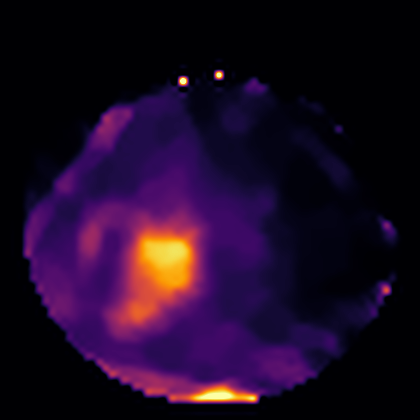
Myocardial perfusion SPECT with Tc-99m sestamibi at rest.
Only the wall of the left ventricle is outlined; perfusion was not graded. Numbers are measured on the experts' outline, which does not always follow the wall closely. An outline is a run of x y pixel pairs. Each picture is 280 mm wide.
The front of the chest is at the top and the patient's left on the right.
Transaxial slice 1 of 6, from the top down, 12 mm apart.
Wall outline 147 228 187 228 197 249 197 272 191 284 170 299 132 289 132 243.
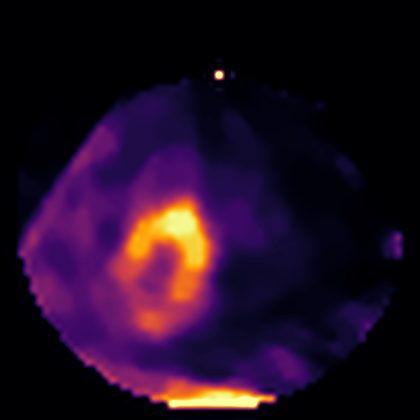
Slice 2.
Wall outline 177 198 188 198 195 204 213 247 203 284 188 305 172 305 168 301 174 255 164 245 158 246 153 257 128 281 121 279 116 268 134 222 147 210 158 210.
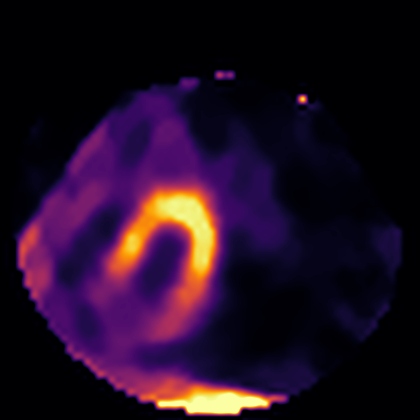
Slice 3.
Wall outline 159 186 194 186 215 213 215 266 187 311 174 302 174 291 186 278 186 255 192 248 183 228 159 227 149 237 141 257 125 273 112 275 108 271 108 261 120 237 132 224 140 204.
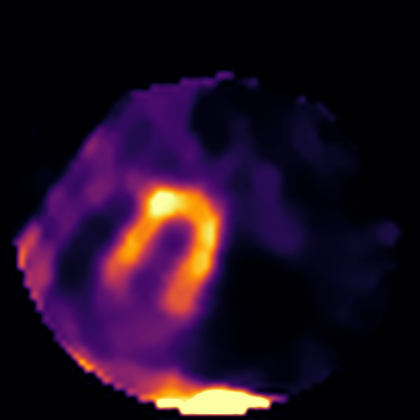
Slice 4.
Wall outline 148 186 194 186 221 213 215 266 191 297 187 311 169 309 168 285 192 242 189 222 164 222 147 251 125 273 112 275 108 271 114 249 138 218 138 201.
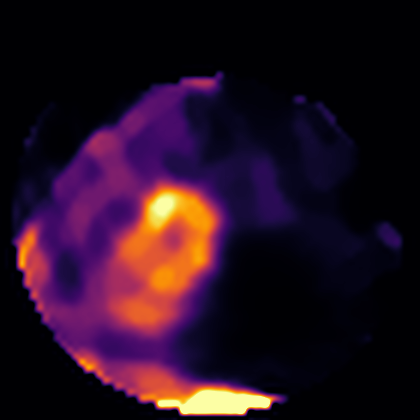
Slice 5.
Wall outline 159 186 182 186 197 194 215 213 209 260 176 299 153 299 140 292 136 282 114 260 120 243 144 212 145 194.
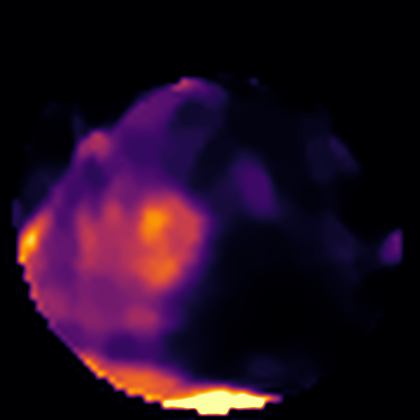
Slice 6.
Wall outline 165 198 195 216 197 236 185 249 185 260 177 275 164 287 153 287 132 266 132 243 144 230 145 206.
Volume of the experts' 3D outline of the wall: 185 mL.